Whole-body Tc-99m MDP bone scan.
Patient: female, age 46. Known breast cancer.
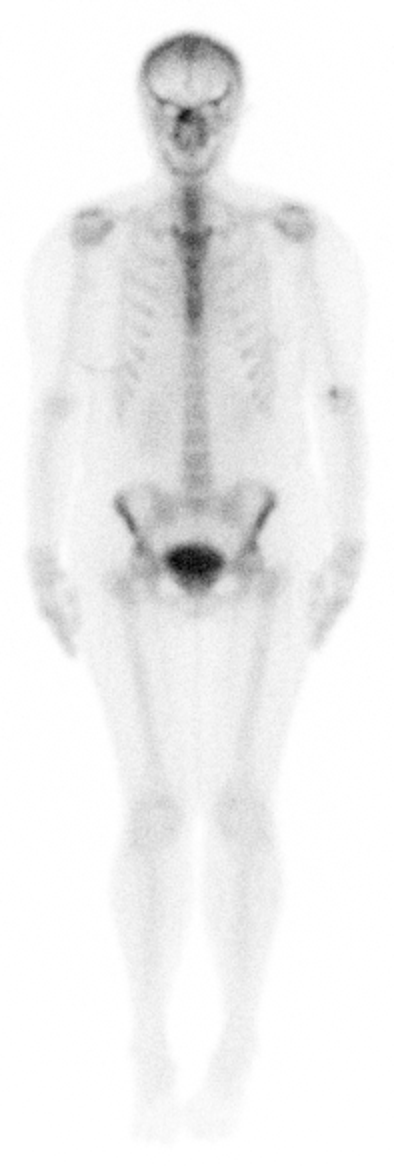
Anterior view.
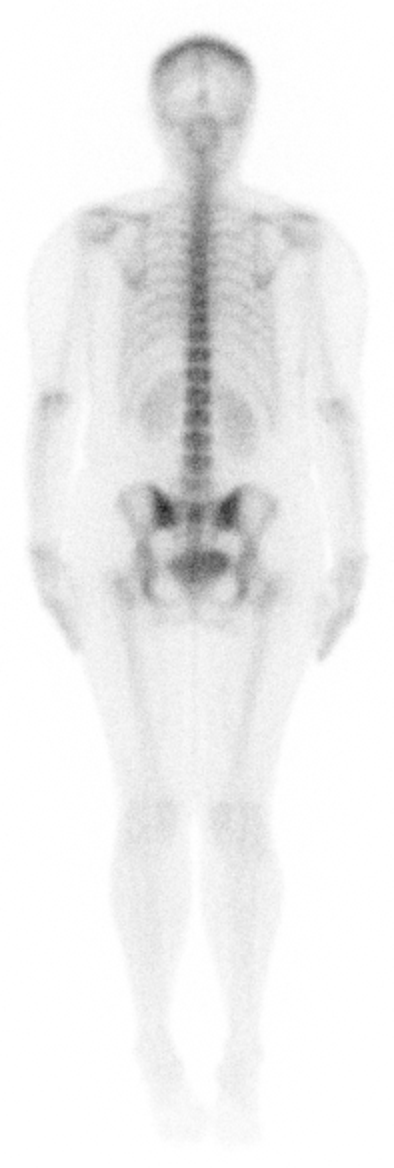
Posterior view.
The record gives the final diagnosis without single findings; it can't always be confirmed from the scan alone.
Final read: no bone metastases.